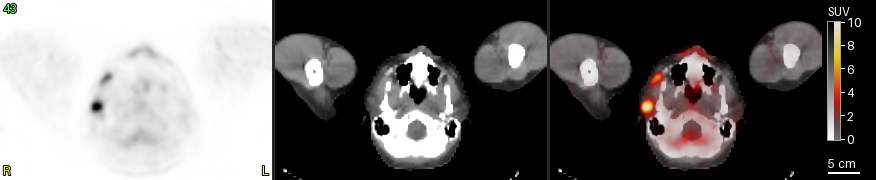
PET/CT with FDG, axial slices, top to bottom.
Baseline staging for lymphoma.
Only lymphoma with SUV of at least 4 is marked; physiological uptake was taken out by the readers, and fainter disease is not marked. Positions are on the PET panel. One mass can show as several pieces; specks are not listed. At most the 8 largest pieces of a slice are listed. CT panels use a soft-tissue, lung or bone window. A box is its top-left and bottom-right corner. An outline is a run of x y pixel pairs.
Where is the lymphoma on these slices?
Slice 43, face and skull base: tumour on the right, box (92, 100), (102, 113), SUVmax 11.7; on the right, box (102, 75), (112, 83), SUVmax 6.2.
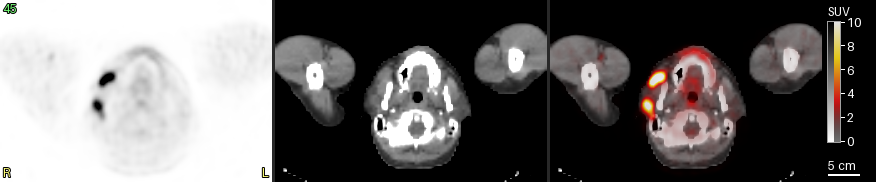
Slice 45, face and skull base: tumour on the right, box (92, 100), (105, 117), SUVmax 12.1; on the right, box (97, 72), (117, 87), SUVmax 16.8.
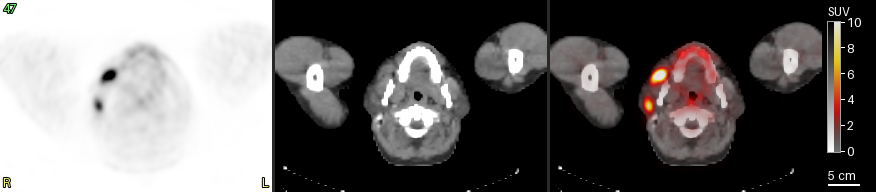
Slice 47, face and skull base: tumour on the right, box (95, 100), (102, 112), SUVmax 9.3; on the right, box (100, 67), (117, 85), SUVmax 16.7.
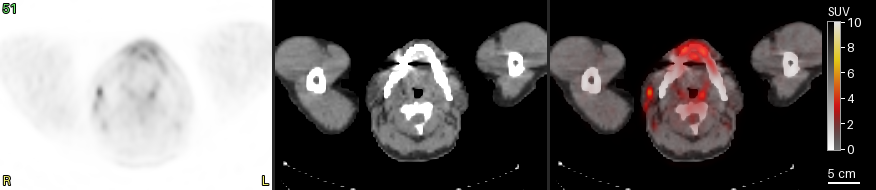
Slice 51, neck: tumour on the right, box (97, 90), (102, 95), SUVmax 5.3.
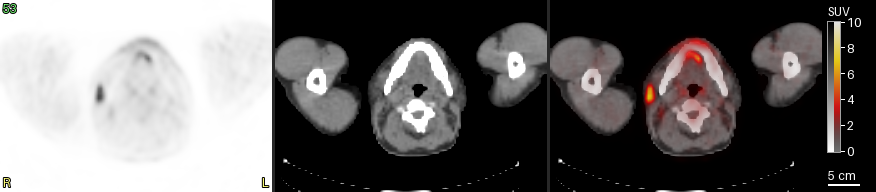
Slice 53, neck: tumour on the right, box (97, 87), (104, 102), SUVmax 7.1.
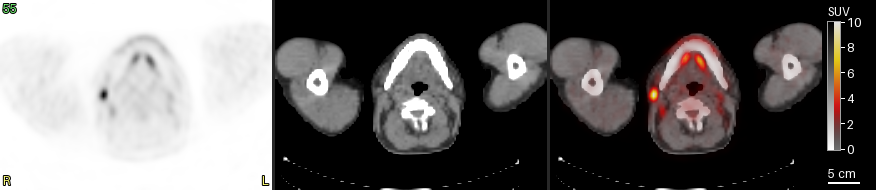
Slice 55, neck: tumour on the right, box (100, 90), (107, 100), SUVmax 9.9.
On these slices: tumour from the skull base to the neck, on the right, SUVmax 16.8.
Histology: follicular lymphoma.